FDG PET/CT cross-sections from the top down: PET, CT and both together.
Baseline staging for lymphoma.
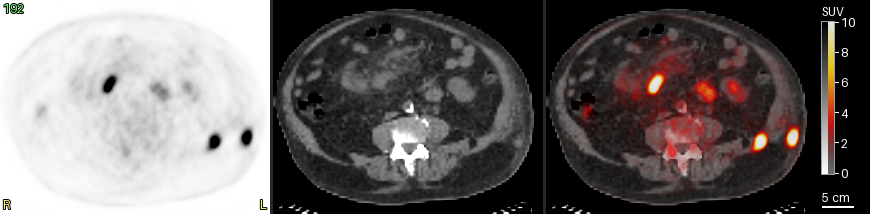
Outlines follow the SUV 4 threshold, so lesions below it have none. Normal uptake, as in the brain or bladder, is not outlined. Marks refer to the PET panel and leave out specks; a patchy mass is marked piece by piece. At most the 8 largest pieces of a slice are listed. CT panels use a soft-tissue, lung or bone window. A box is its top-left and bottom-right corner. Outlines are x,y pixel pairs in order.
Slice 192, abdomen: tumour on the right, box (102, 74), (117, 94), SUVmax 19.0; on the left, box (153, 84), (168, 99), SUVmax 5.4; on the left, box (206, 132), (222, 150), SUVmax 17.0; on the left, box (239, 127), (252, 148), SUVmax 17.7.
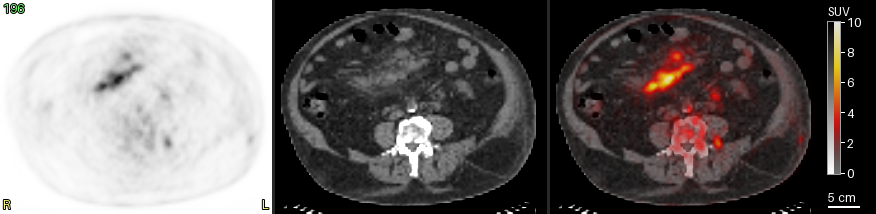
Slice 196, abdomen: tumour on the right, outline [133,66,126,71,110,71,107,74,107,80,99,82,94,91,103,92,124,84,134,71,140,71,139,66], SUVmax 9.6; on the right, box (125, 53), (130, 61), SUVmax 5.1.
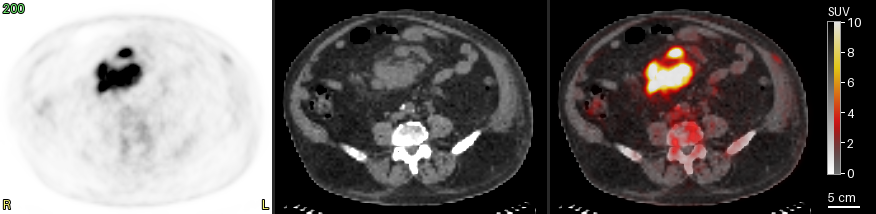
Slice 200, pelvis: tumour on the right, outline [126,46,117,51,114,58,128,59,129,60,125,64,113,66,109,61,102,61,97,66,94,76,97,79,97,94,113,92,117,94,121,89,126,92,140,83,142,66,135,62,135,52], SUVmax 17.7.
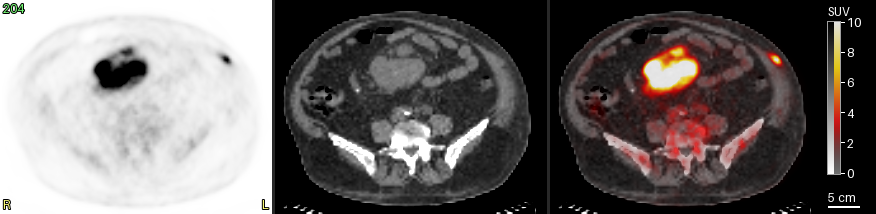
Slice 204, pelvis: tumour mainly on the right, crossing the midline, outline [128,46,94,64,97,92,101,89,111,94,124,89,132,89,147,76,147,61,136,56,135,49], SUVmax 21.7; on the left, box (221, 56), (231, 64), SUVmax 11.6.
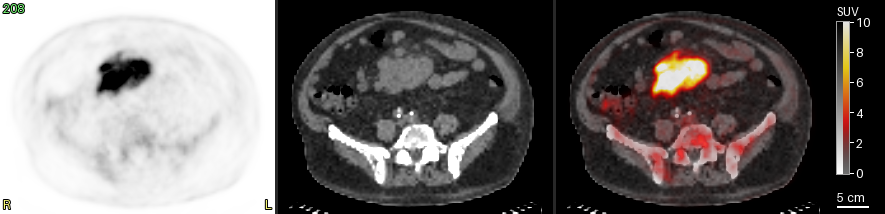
Slice 208, pelvis: tumour mainly on the right, crossing the midline, outline [121,50,99,67,99,75,102,78,97,84,98,98,107,92,116,97,124,89,135,89,153,73,153,65,147,59,124,59], SUVmax 19.9.
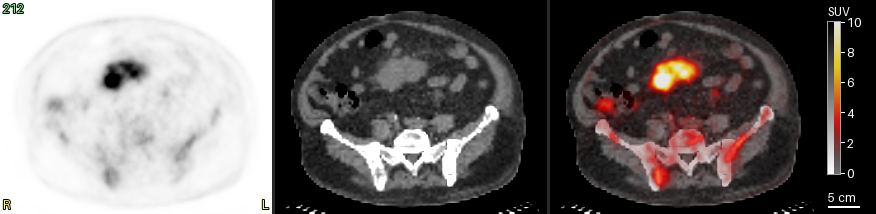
Slice 212, pelvis: tumour mainly on the right, crossing the midline, outline [127,59,115,64,107,64,107,70,102,77,102,86,105,89,119,92,126,82,136,79,138,82,147,74,145,64], SUVmax 18.9; in bone, on the right, box (104, 171), (112, 183), SUVmax 5.3; in bone, on the left, box (186, 138), (196, 148), SUVmax 4.7.
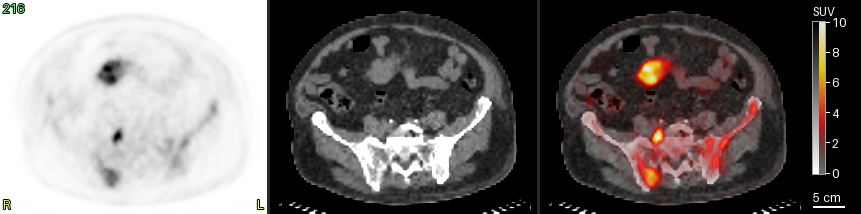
Slice 216, pelvis: tumour on the right, outline [108,60,96,76,111,88,122,76,122,62], SUVmax 10.1; on the right, box (102, 168), (120, 186), SUVmax 6.5; on the right, box (112, 128), (122, 145), SUVmax 11.6; on the left, box (181, 140), (188, 148), SUVmax 4.7.
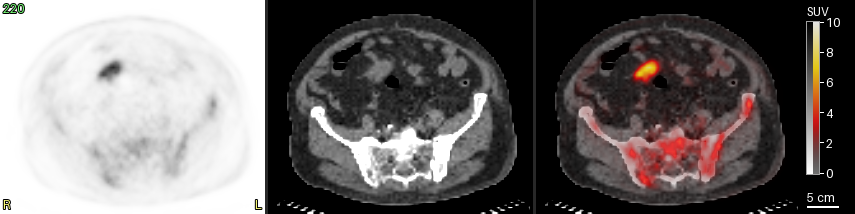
Slice 220, pelvis: tumour on the right, box (99, 61), (122, 79), SUVmax 8.4.
On these slices: tumour from the abdomen to the pelvis, on both sides, SUVmax 21.7.
Histology: follicular lymphoma.